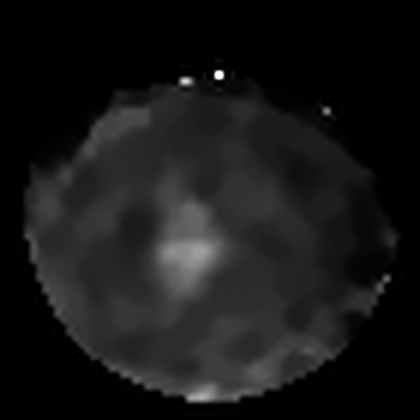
Tc-99m MIBI myocardial perfusion SPECT at rest, CZT camera.
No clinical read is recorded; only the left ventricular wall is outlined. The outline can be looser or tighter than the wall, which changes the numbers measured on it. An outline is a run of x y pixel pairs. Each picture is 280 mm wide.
The front of the chest is at the top and the patient's left on the right.
Transaxial slice 1 of 7, from the top down, 12 mm apart.
Wall outline 183 240 200 240 209 249 209 260 200 269 183 269 164 256 168 248.
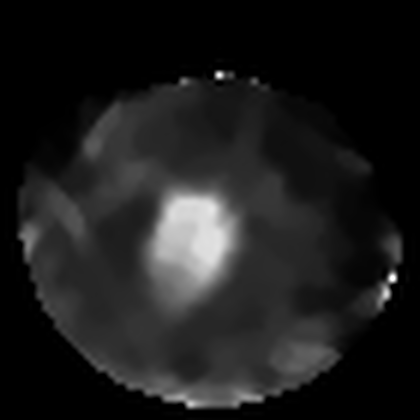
Slice 2.
Wall outline 172 192 212 192 233 219 233 248 221 272 194 293 180 291 172 276 158 268 150 254 150 237.
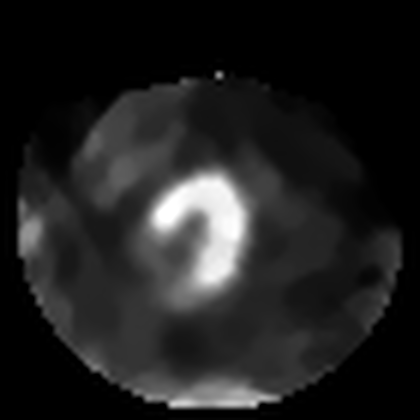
Slice 3.
Wall outline 195 174 227 176 251 213 245 225 245 248 239 255 239 266 231 281 212 293 190 293 186 289 192 255 204 230 203 218 195 215 164 239 150 230 152 204 174 182 188 180.
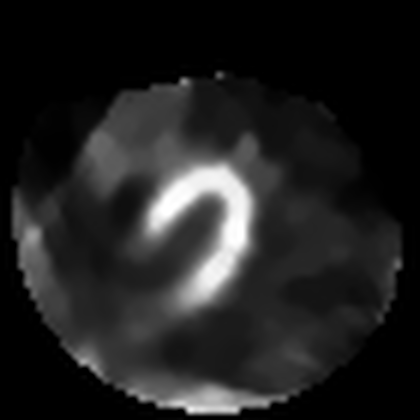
Slice 4.
Wall outline 189 162 224 162 251 189 251 242 231 281 200 305 182 304 180 291 216 236 216 225 222 218 221 200 201 197 167 231 154 237 144 230 150 201 164 180.
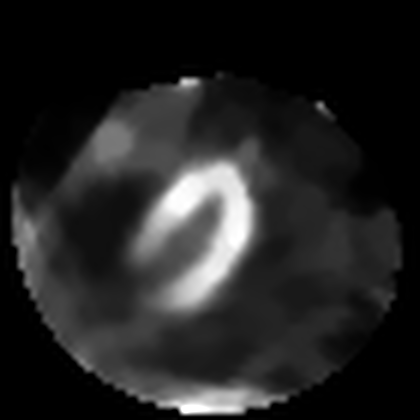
Slice 5.
Wall outline 195 162 238 164 251 195 251 242 225 281 203 303 188 311 177 311 164 304 162 297 170 282 198 260 216 224 215 206 204 205 152 251 140 250 138 243 158 198 180 170.
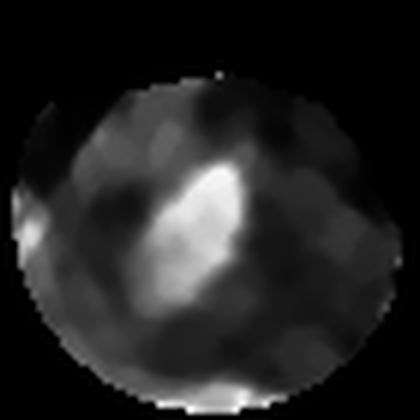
Slice 6.
Wall outline 207 162 230 162 245 183 245 218 233 237 233 254 188 299 160 299 156 295 156 255 150 248 150 225 178 191 182 180.
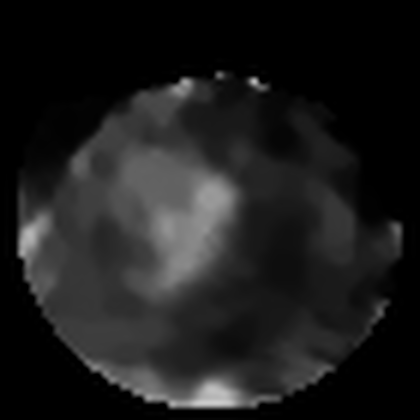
Slice 7.
Wall outline 202 180 218 180 225 186 227 206 203 237 203 248 195 263 182 275 169 279 168 220 191 213 192 195.
Volume of the experts' 3D outline of the wall: 241 mL.